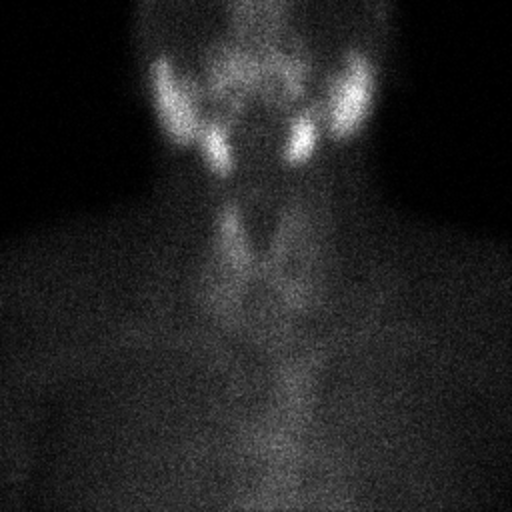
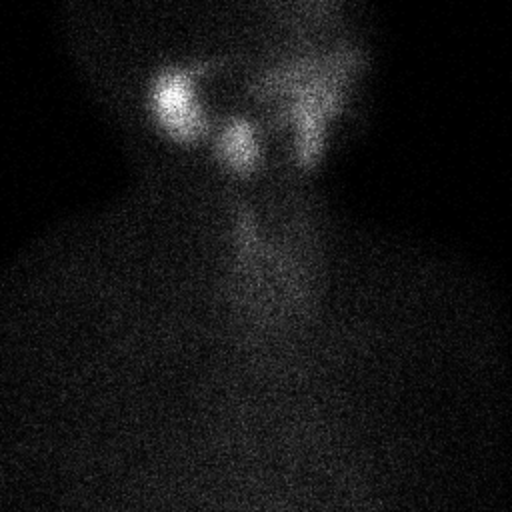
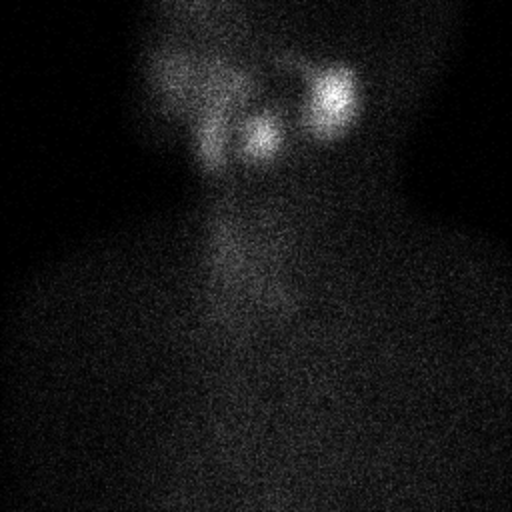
Thyroid scan on a gamma camera (technetium-99m pertechnetate).
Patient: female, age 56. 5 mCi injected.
Anterior, right anterior oblique and left anterior oblique views.
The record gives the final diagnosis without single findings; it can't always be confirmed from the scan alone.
Impression: multinodular goiter.